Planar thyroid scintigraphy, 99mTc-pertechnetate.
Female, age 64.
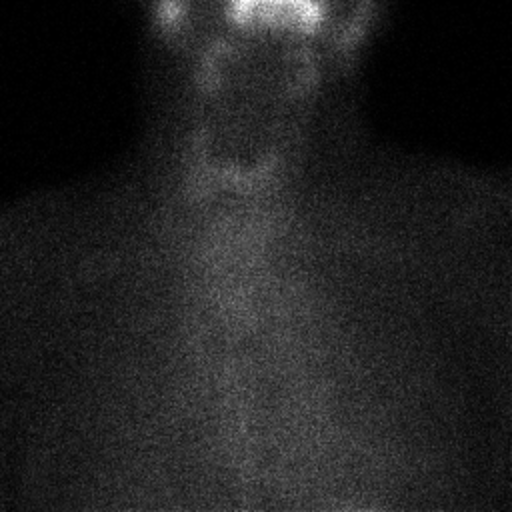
Anterior view.
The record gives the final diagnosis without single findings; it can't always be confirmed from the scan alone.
Conclusion: subacute (de Quervain) thyroiditis.